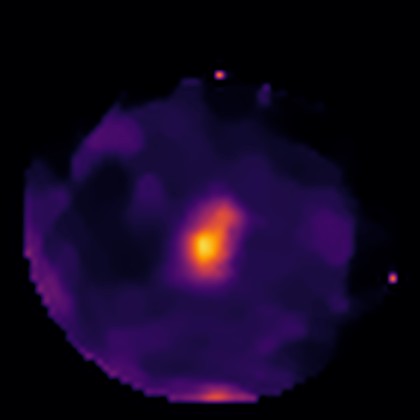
Myocardial perfusion SPECT with Tc-99m sestamibi at rest.
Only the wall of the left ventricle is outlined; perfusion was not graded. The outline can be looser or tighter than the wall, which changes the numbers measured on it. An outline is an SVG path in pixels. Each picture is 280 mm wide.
The front of the chest is at the top and the patient's left on the right.
Transaxial slice 1 of 6, from the top down, 12 mm apart.
Wall outline M207 198L233 200L245 213V224L239 231V248L227 267L226 279L212 287H201L188 280L180 266V219Z.
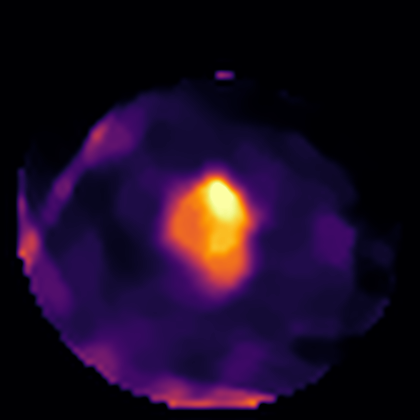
Slice 2.
Wall outline M207 168H224L240 184L249 187L257 207V230L251 237V272L224 293H213L198 285L190 270L162 242V213L168 206V195L186 176L200 174Z.
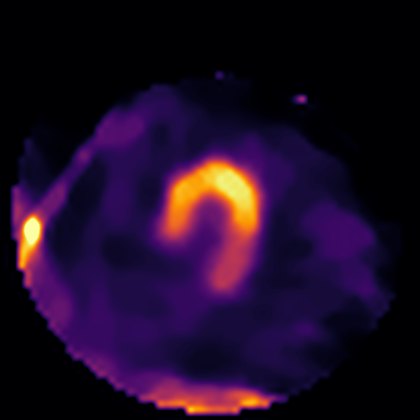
Slice 3.
Wall outline M213 150L236 156L263 183V230L251 249V266L245 278L230 293H219L210 284V261L222 242V219L215 211H204L181 245H165L156 236V219L168 194V177L177 168L200 162Z.
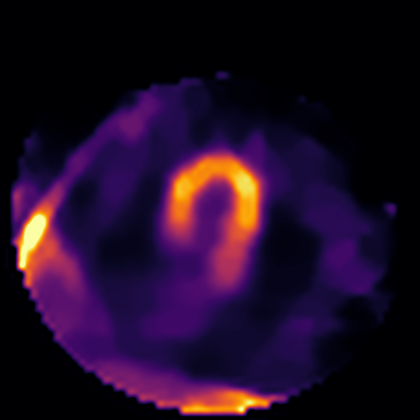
Slice 4.
Wall outline M201 150H230L255 163L263 177V224L251 243L244 279L230 287H214L210 283V249L222 236V219L228 212L225 186L213 185L199 198L197 230L184 243L171 239L162 230L168 177L186 158Z.
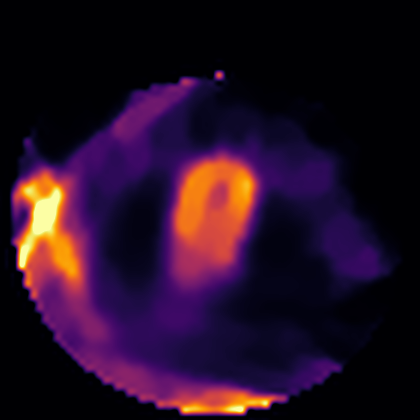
Slice 5.
Wall outline M219 150H230L245 158L257 171L263 194L257 201V212L239 249L237 263L224 275H207L194 287H183L168 272V213L174 206V183L192 158L212 156Z.
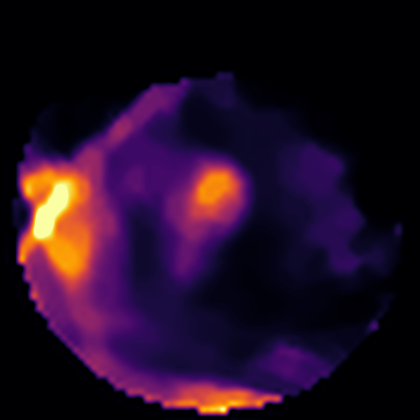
Slice 6.
Wall outline M201 162L233 164L245 177V206L238 219L218 228L214 237L205 235L197 249L184 251L180 247V231L174 224V207L180 200V189Z.
Outlined in 3D, the left ventricular wall measures 244 mL.